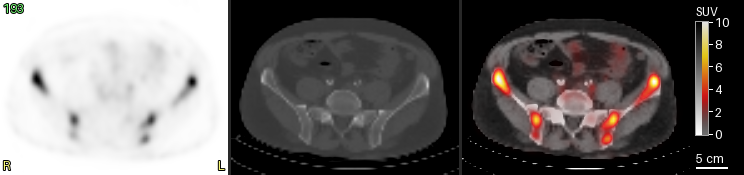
Axial 18F-FDG PET/CT slices; each shows PET in inverted grey, CT and fused PET/CT.
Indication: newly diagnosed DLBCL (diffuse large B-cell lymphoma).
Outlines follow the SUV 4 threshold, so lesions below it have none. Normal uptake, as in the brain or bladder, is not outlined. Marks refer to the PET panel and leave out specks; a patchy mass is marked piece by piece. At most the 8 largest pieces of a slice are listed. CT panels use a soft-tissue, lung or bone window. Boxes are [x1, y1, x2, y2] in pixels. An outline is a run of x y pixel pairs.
Slice 193, pelvis:
- In bone, on the right, box [33, 70, 45, 92], SUVmax 10.5
- In bone, on the right, box [70, 115, 78, 125], SUVmax 7.3
- In bone, on the left, outline 150 113 143 123 144 128 155 122 155 115, SUVmax 7.9
- On the left, box [143, 135, 148, 143], SUVmax 5.5
- In bone, on the left, outline 191 75 185 84 183 95 198 84 195 75, SUVmax 10.4
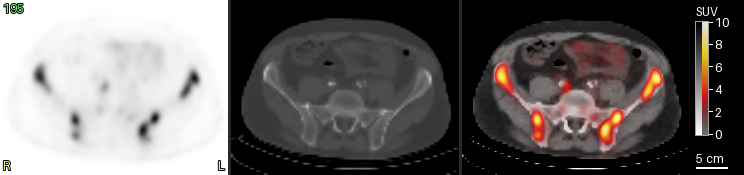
Slice 195, pelvis:
- In bone, on the right, outline 42 65 35 71 35 82 47 87 45 70, SUVmax 8.2
- In bone, on the right, box [70, 113, 80, 127], SUVmax 8.1
- On the left, outline 154 112 147 122 138 128 138 137 141 140 148 139 148 129 160 120 160 113, SUVmax 9.9
- In bone, on the left, outline 191 69 188 81 179 95 182 99 194 85 201 82 198 73, SUVmax 9.5
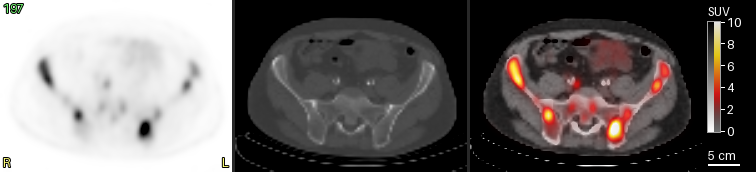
Slice 197, pelvis:
- In bone, on the right, box [40, 60, 52, 87], SUVmax 8.6
- On the right, box [75, 110, 82, 122], SUVmax 9.0
- In bone, on the left, box [137, 120, 152, 140], SUVmax 14.8
- In bone, on the left, box [185, 80, 190, 90], SUVmax 6.2
- In bone, on the left, box [192, 70, 197, 75], SUVmax 4.2
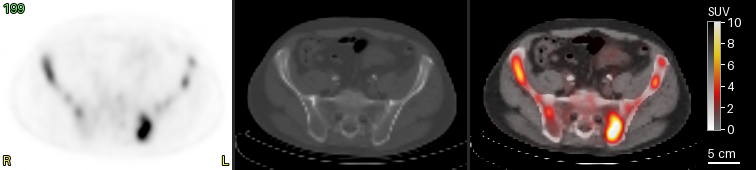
Slice 199, pelvis:
- In bone, on the right, outline 45 60 42 66 45 69 45 75 54 84 55 76 52 73 50 61, SUVmax 7.0
- In bone, on the left, box [137, 115, 152, 143], SUVmax 13.6
- In bone, on the left, box [182, 78, 187, 85], SUVmax 5.4
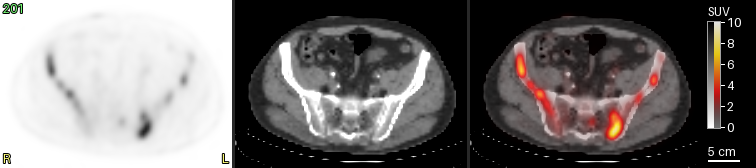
Slice 201, pelvis:
- In bone, on the right, box [47, 58, 55, 75], SUVmax 6.7
- In bone, on the right, box [67, 90, 72, 98], SUVmax 5.3
- On the left, box [137, 113, 152, 138], SUVmax 8.9
- In bone, on the left, box [182, 78, 185, 83], SUVmax 4.7
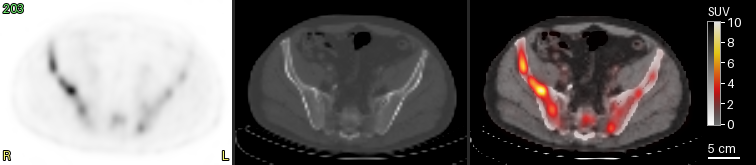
Slice 203, pelvis:
- In bone, on the right, box [50, 55, 57, 72], SUVmax 6.9
- In bone, on the right, outline 60 78 60 85 65 92 71 98 76 98 77 88, SUVmax 9.5
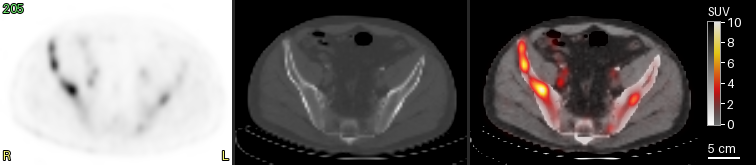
Slice 205, pelvis:
- In bone, on the right, box [50, 43, 57, 70], SUVmax 7.8
- In bone, on the right, box [62, 80, 77, 98], SUVmax 9.6
- In bone, on the left, box [160, 95, 167, 103], SUVmax 4.8
On these slices: tumour at the level of the pelvis, mostly in bone, on both sides, SUVmax 14.8.